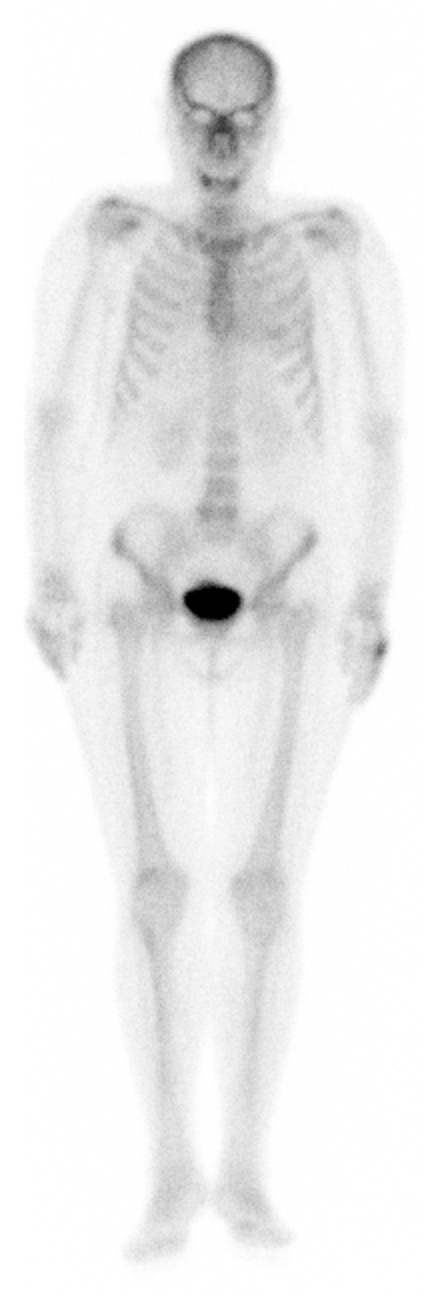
Anterior projection.
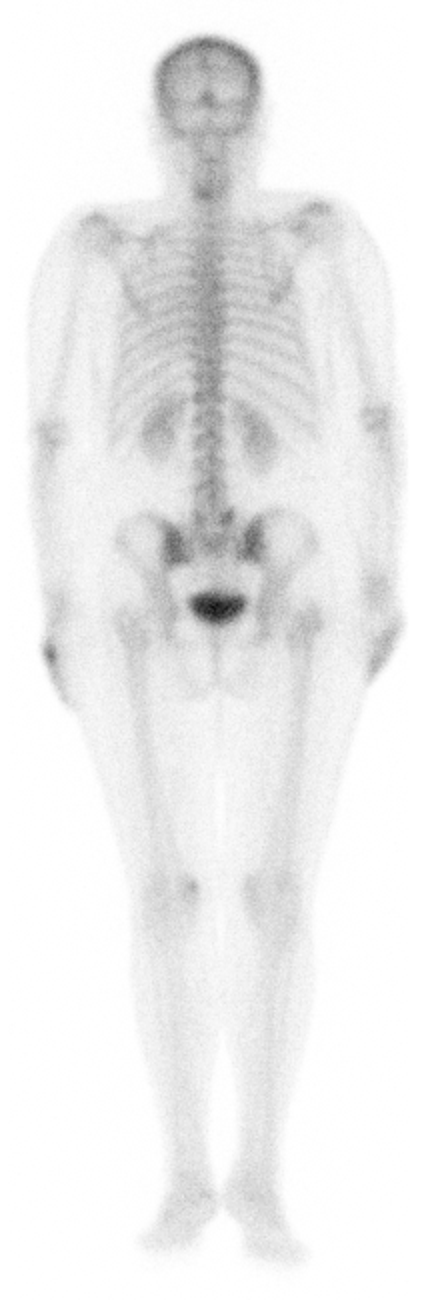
Posterior projection.
Planar whole-body bone scan, 99mTc-MDP.
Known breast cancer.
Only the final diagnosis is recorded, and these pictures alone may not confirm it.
{"views": ["anterior", "posterior"], "diagnosis": "no bone metastases"}